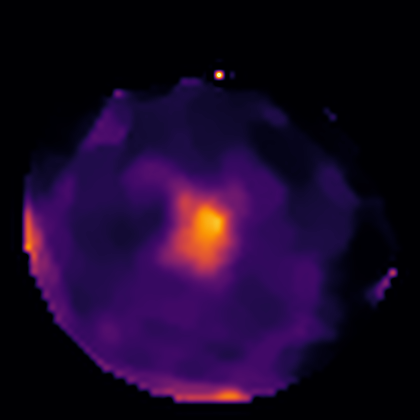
Tc-99m MIBI myocardial perfusion SPECT at rest, CZT camera.
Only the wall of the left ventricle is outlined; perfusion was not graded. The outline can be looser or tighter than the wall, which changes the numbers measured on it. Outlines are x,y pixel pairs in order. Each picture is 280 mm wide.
The front of the chest is at the top and the patient's left on the right.
Transaxial slice 1 of 7, from the top down, 12 mm apart.
Wall outline [184,198,212,198,233,213,233,242,212,269,195,269,174,253,174,237,180,230,180,202].
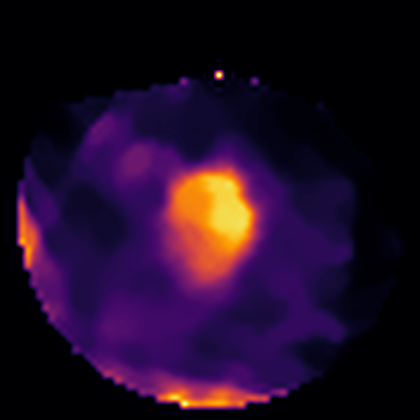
Slice 2.
Wall outline [195,168,230,168,243,180,245,194,257,207,257,236,251,248,218,281,193,279,186,261,174,248,174,231,168,224,168,189].
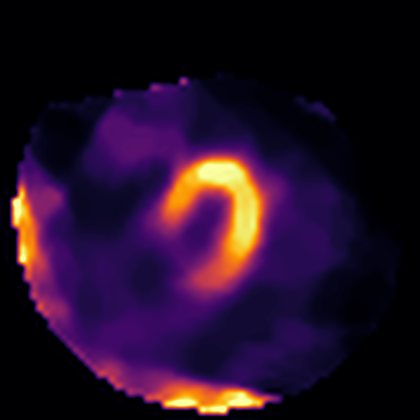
Slice 3.
Wall outline [201,156,236,156,269,195,269,206,263,213,263,242,249,263,224,287,196,287,192,279,216,254,216,243,228,218,227,200,201,197,179,225,166,227,162,223,162,201,174,182,174,171,183,162,194,162].
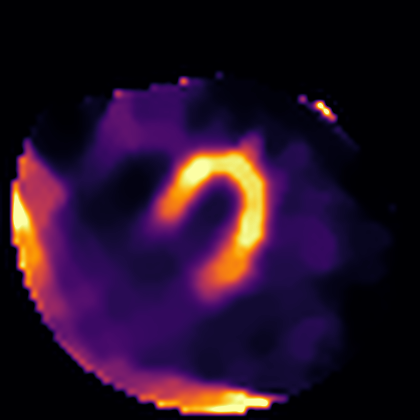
Slice 4.
Wall outline [243,144,255,150,257,164,269,183,269,230,251,261,250,273,218,293,207,293,200,286,200,271,222,248,240,212,240,195,224,179,213,179,176,221,158,220,156,201,182,162,195,150,236,150].
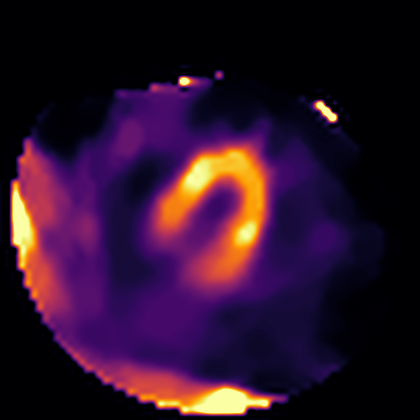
Slice 5.
Wall outline [225,144,248,144,269,171,269,212,243,274,201,275,192,266,192,256,214,245,222,225,240,206,240,195,230,185,219,185,170,239,156,230,156,201,184,173,198,152,218,150].
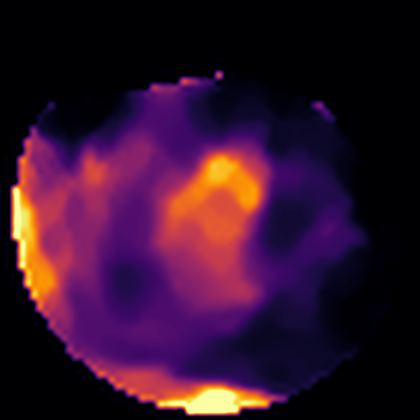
Slice 6.
Wall outline [213,150,242,150,255,157,263,171,263,200,233,255,202,257,195,268,178,269,156,242,156,231,162,224,163,212,174,205,176,186].
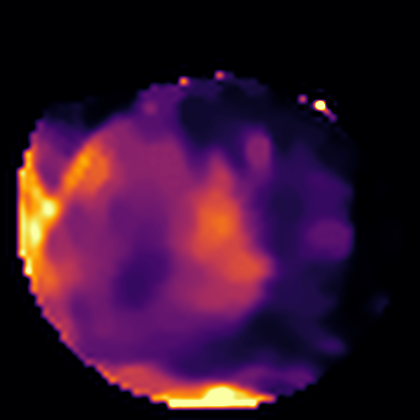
Slice 7.
Wall outline [207,186,229,186,239,201,238,219,228,223,217,239,207,239,186,223,187,194].
Outlined in 3D, the left ventricular wall measures 250 mL.